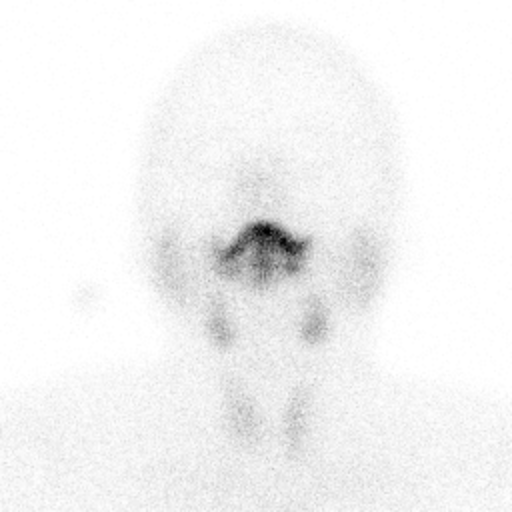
Anterior projection.
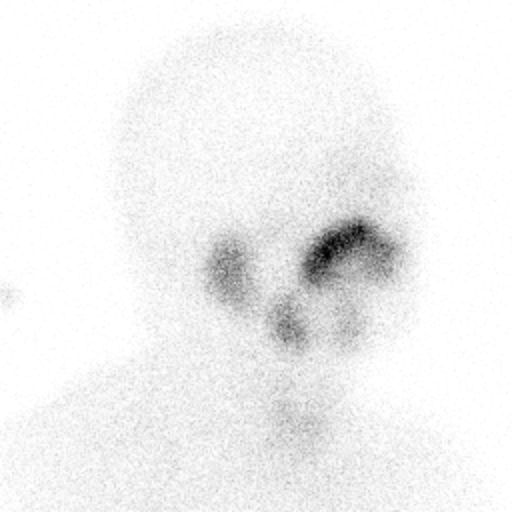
Right anterior oblique (RAO) projection.
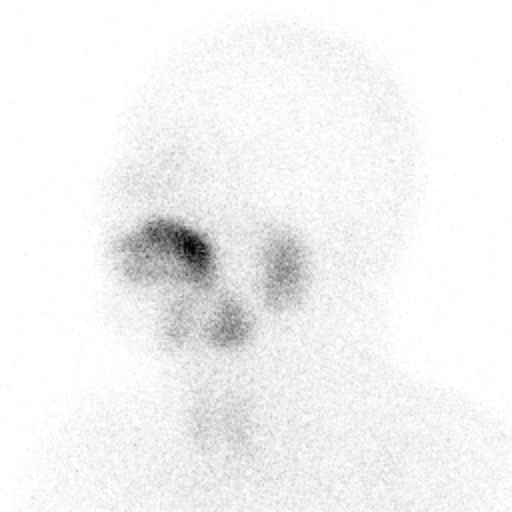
Left anterior oblique (LAO) projection.
Thyroid scintigraphy with Tc-99m pertechnetate.
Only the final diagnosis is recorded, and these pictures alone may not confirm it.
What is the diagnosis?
Diffuse goiter.